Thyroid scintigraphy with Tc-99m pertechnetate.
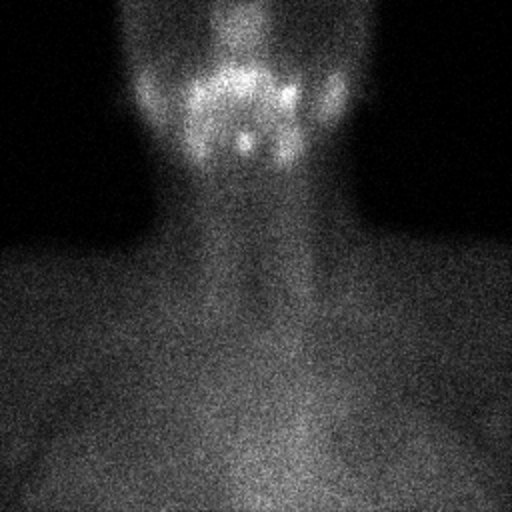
Anterior projection.
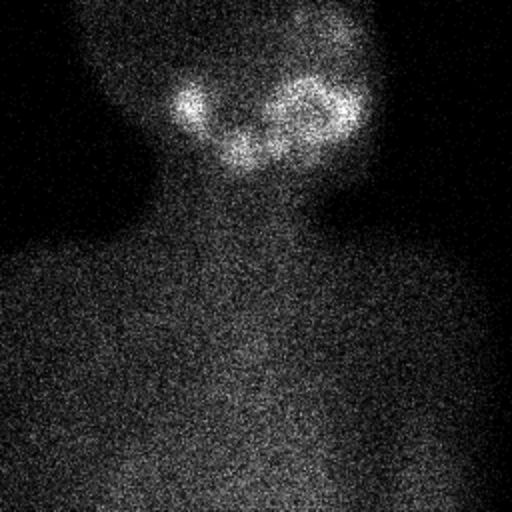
Right anterior oblique (RAO) projection.
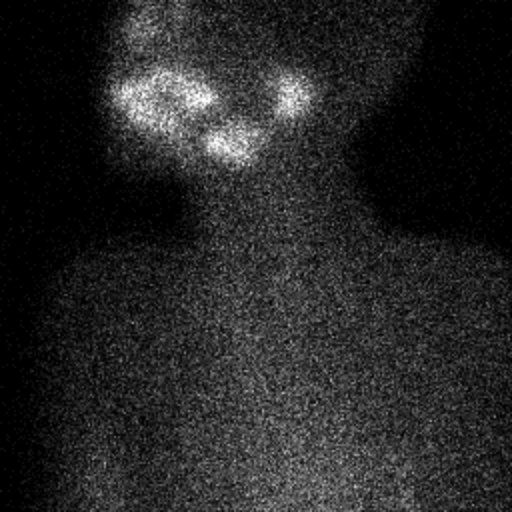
Left anterior oblique (LAO) projection.
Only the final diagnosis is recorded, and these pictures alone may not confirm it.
Final read: subacute (de Quervain) thyroiditis.